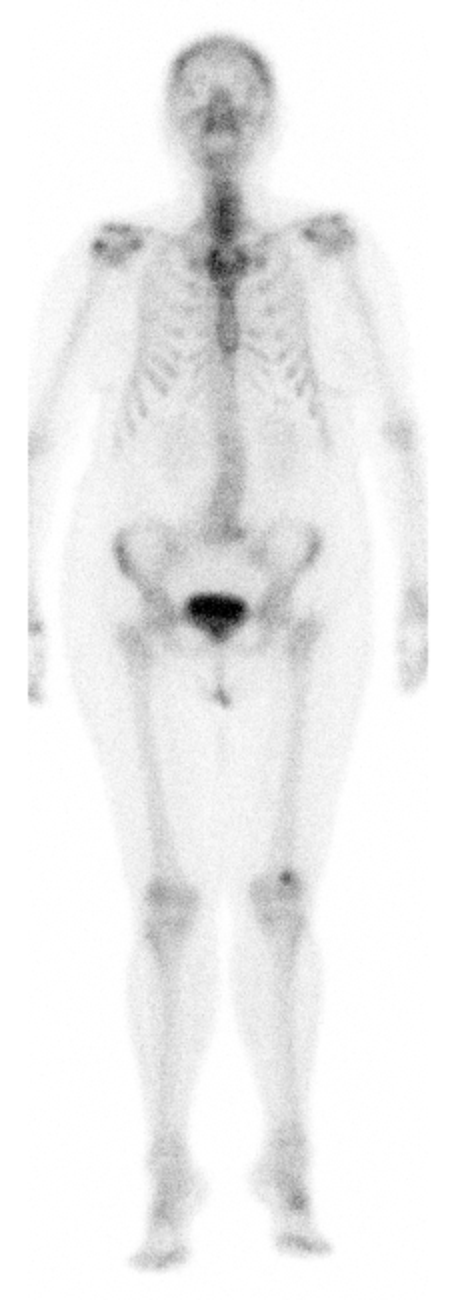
Anterior.
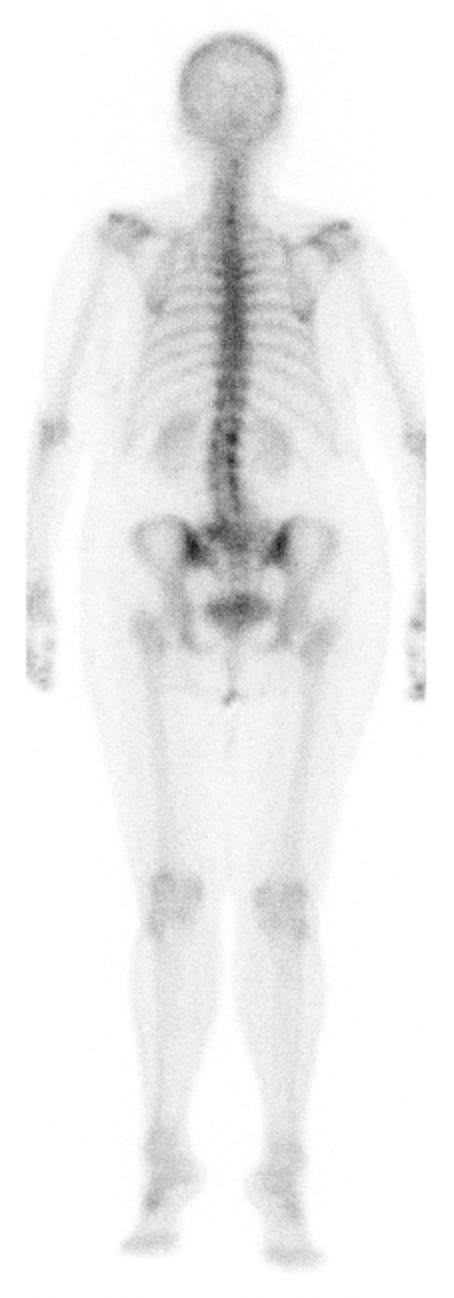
Posterior.
Whole-body bone scintigraphy with Tc-99m MDP.
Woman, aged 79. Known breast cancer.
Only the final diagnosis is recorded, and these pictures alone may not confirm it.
Final read: no bone metastases.